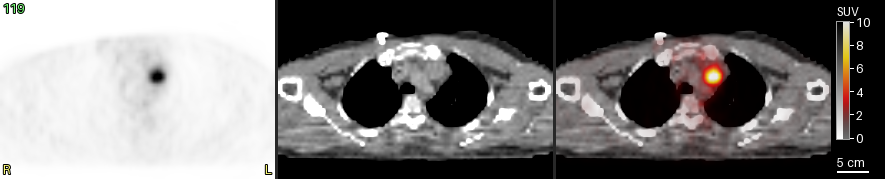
Axial 18F-FDG PET/CT slices; each shows PET in inverted grey, CT and fused PET/CT.
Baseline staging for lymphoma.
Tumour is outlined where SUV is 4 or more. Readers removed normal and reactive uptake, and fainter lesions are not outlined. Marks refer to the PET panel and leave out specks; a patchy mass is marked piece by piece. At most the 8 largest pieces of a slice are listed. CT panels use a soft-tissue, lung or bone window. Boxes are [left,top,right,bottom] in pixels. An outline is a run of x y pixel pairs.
Slice 119, chest: tumour in the mediastinum, on the left, box [149,66,166,86], SUVmax 10.7.
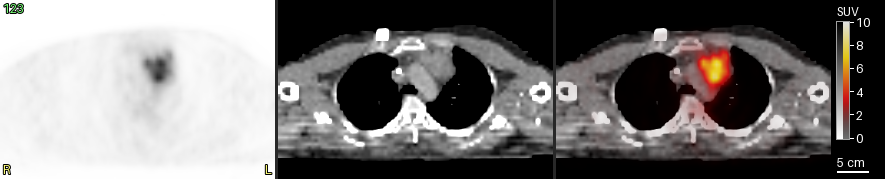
Slice 123, chest: tumour in the mediastinum, on the left, outline 167 53 143 63 153 83 165 83 169 79 172 54, SUVmax 8.4.
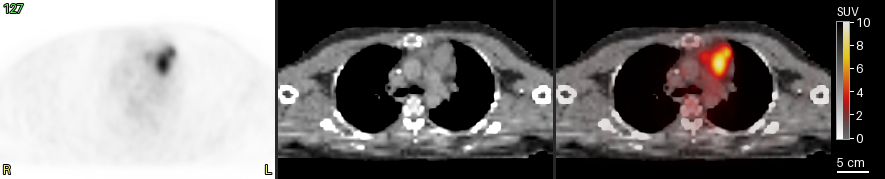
Slice 127, chest: tumour on the left, outline 168 46 156 54 156 72 160 76 169 72 176 54, SUVmax 9.4.
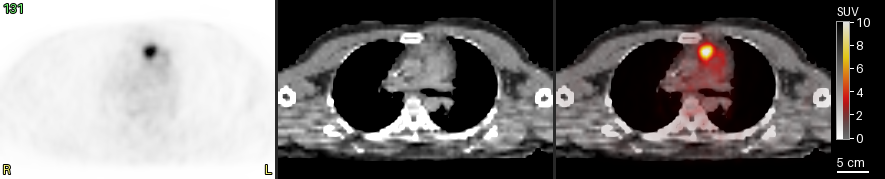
Slice 131, chest: tumour on the left, box [142,43,159,60], SUVmax 11.9.
These slices show tumour at the level of the chest, in the mediastinum, on the left; the highest SUV on them is 11.9.
Histology: Hodgkin lymphoma.